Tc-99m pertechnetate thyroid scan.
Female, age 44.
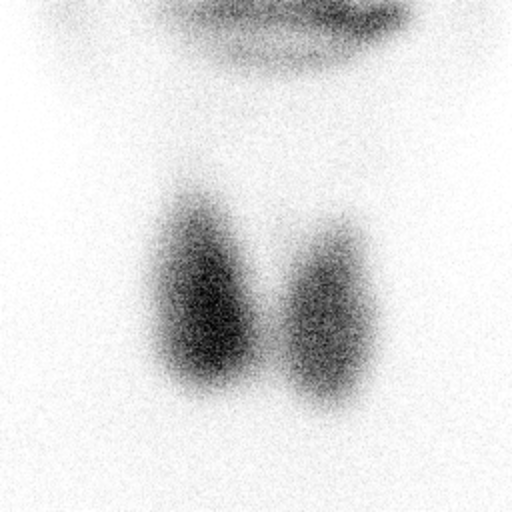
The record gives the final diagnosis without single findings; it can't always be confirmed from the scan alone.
Views: anterior
Diagnosis: diffuse goiter